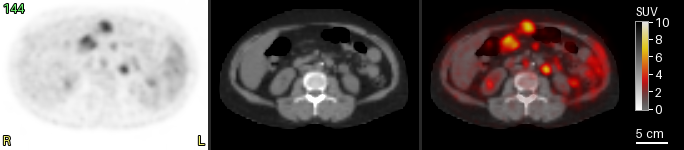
Axial 18F-FDG PET/CT slices; each shows PET in inverted grey, CT and fused PET/CT.
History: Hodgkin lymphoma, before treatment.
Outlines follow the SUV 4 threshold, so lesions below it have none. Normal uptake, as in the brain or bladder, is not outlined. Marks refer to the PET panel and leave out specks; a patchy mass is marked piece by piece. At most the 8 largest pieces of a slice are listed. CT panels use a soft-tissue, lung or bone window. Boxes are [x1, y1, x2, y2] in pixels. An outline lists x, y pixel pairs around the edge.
{"slice": 144, "level": "abdomen", "tumour": [{"place": "on the right", "outline": [86, 35, 79, 44, 92, 50, 99, 44, 90, 35], "suv_max": 7.1}, {"place": "near the midline", "box": [100, 20, 113, 33], "suv_max": 7.7}]}
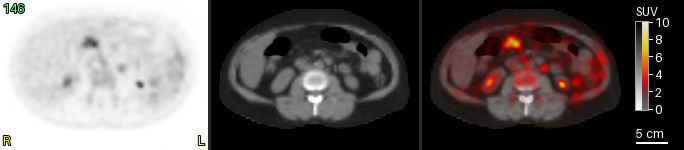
{"slice": 146, "level": "abdomen", "tumour": [{"place": "on the right", "box": [83, 37, 98, 48], "suv_max": 7.9}]}
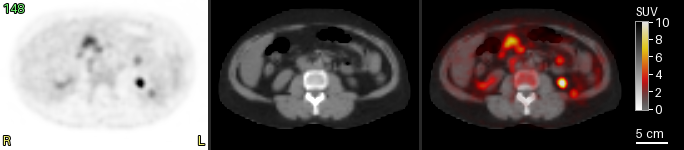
{"slice": 148, "level": "abdomen", "tumour": [{"place": "on the right", "outline": [86, 35, 83, 47, 89, 48, 91, 46, 98, 54, 104, 48, 98, 46, 98, 41, 94, 37], "suv_max": 7.9}]}
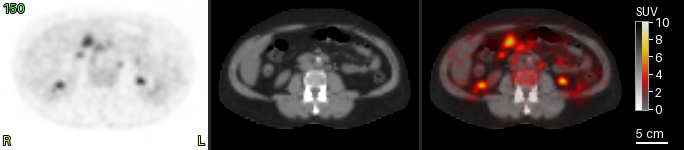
{"slice": 150, "level": "abdomen", "tumour": [{"place": "on the right", "box": [83, 35, 93, 48], "suv_max": 7.3}, {"place": "near the midline", "box": [95, 45, 103, 50], "suv_max": 4.7}]}
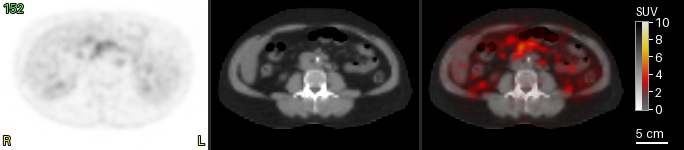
{"slice": 152, "level": "abdomen", "tumour": [{"place": "near the midline", "box": [95, 42, 103, 53], "suv_max": 5.3}, {"place": "near the midline", "box": [105, 42, 113, 45], "suv_max": 4.7}]}
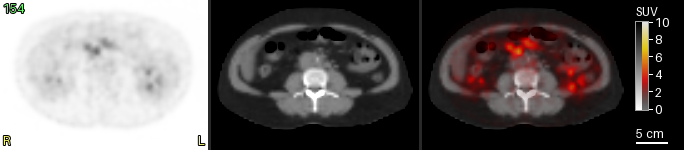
{"slice": 154, "level": "abdomen", "tumour": [{"place": "on the right", "box": [85, 45, 100, 55], "suv_max": 5.9}, {"place": "near the midline", "box": [103, 40, 110, 48], "suv_max": 4.4}]}
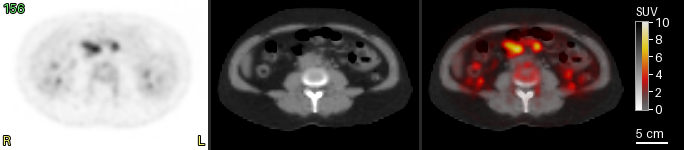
{"slice": 156, "level": "abdomen", "tumour": [{"place": "on the right", "box": [83, 42, 100, 55], "suv_max": 8.6}, {"place": "on the left", "box": [110, 42, 120, 50], "suv_max": 6.9}]}
These slices show tumour at the level of the abdomen, on both sides; the highest SUV on them is 8.6.